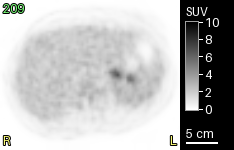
Axial 18F-FDG PET slices in inverted grey.
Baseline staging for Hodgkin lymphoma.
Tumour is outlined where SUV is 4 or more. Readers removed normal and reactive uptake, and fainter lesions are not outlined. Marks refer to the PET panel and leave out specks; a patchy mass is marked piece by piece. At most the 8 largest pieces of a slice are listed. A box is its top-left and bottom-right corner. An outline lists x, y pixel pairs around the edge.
Slice 209, abdomen: tumour on the left, box (109, 69), (122, 79), SUVmax 6.9; on the left, box (127, 74), (134, 84), SUVmax 5.5.
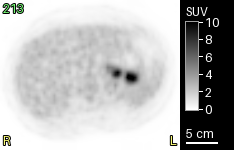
Slice 213, abdomen: tumour on the left, outline [107, 66, 106, 70, 112, 79, 122, 76, 127, 84, 136, 84, 139, 81, 139, 74, 136, 71, 123, 71, 118, 66], SUVmax 11.2.
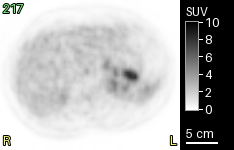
Slice 217, abdomen: tumour on the left, box (104, 61), (109, 69), SUVmax 4.3; on the left, box (114, 69), (119, 76), SUVmax 5.1; on the left, box (122, 69), (139, 81), SUVmax 8.4.
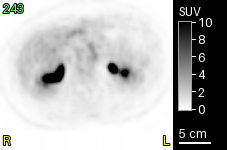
Slice 243, abdomen: tumour near the midline, box (89, 46), (97, 59), SUVmax 4.2.
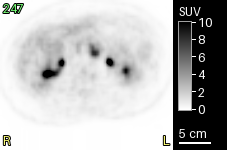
Slice 247, abdomen: tumour near the midline, box (89, 43), (99, 58), SUVmax 8.6.
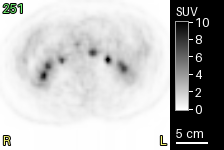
Slice 251, abdomen: tumour near the midline, box (89, 48), (96, 56), SUVmax 8.0.
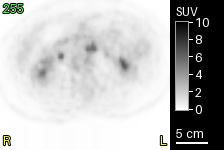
Slice 255, abdomen: tumour near the midline, box (86, 43), (96, 51), SUVmax 5.8.
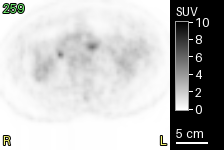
Slice 259, abdomen: tumour near the midline, box (89, 43), (96, 48), SUVmax 5.7.
On these slices: tumour at the level of the abdomen, SUVmax 11.2.